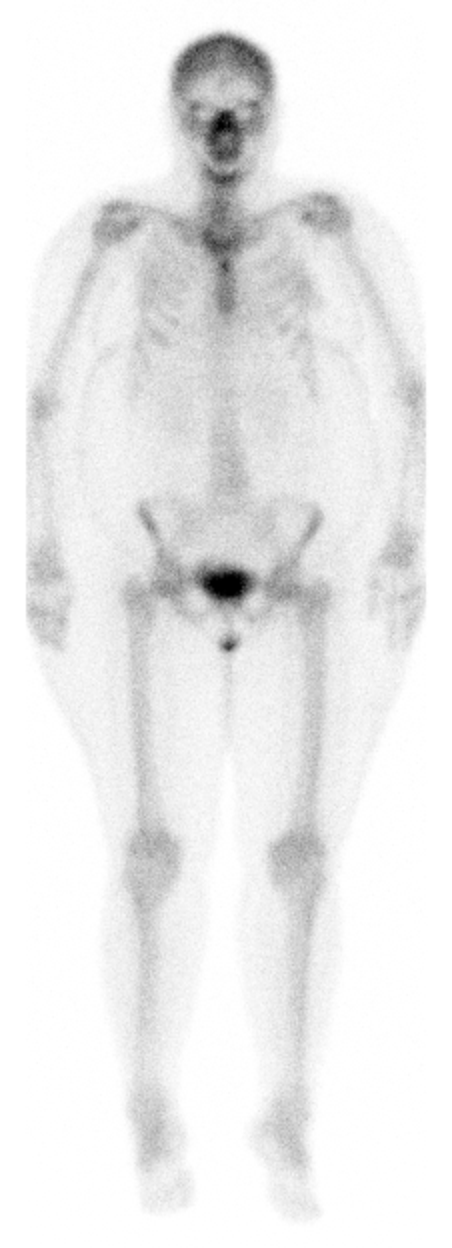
Anterior.
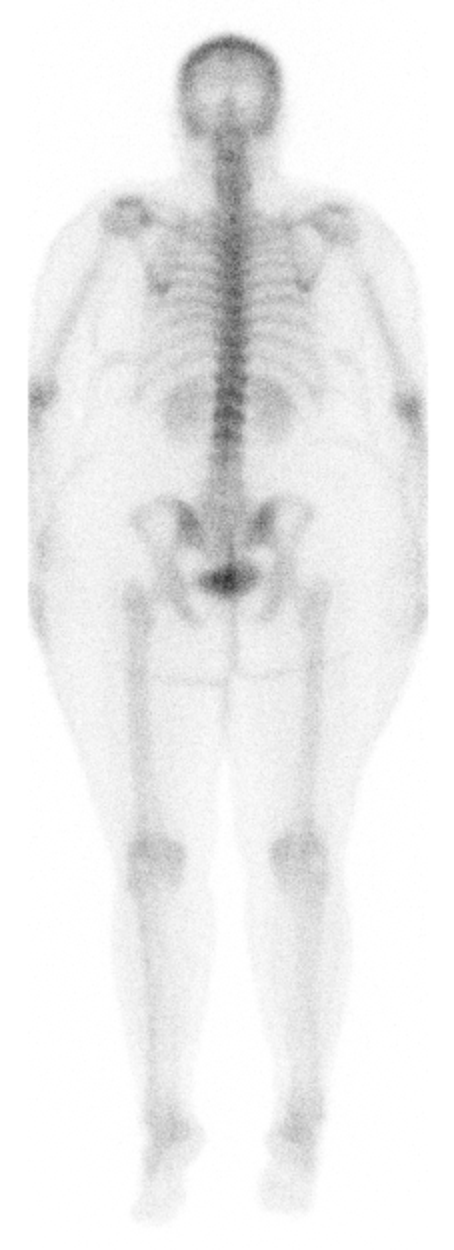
Posterior.
Whole-body bone scintigraphy with Tc-99m MDP.
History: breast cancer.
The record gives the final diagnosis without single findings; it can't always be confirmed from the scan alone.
Conclusion: no bone metastases.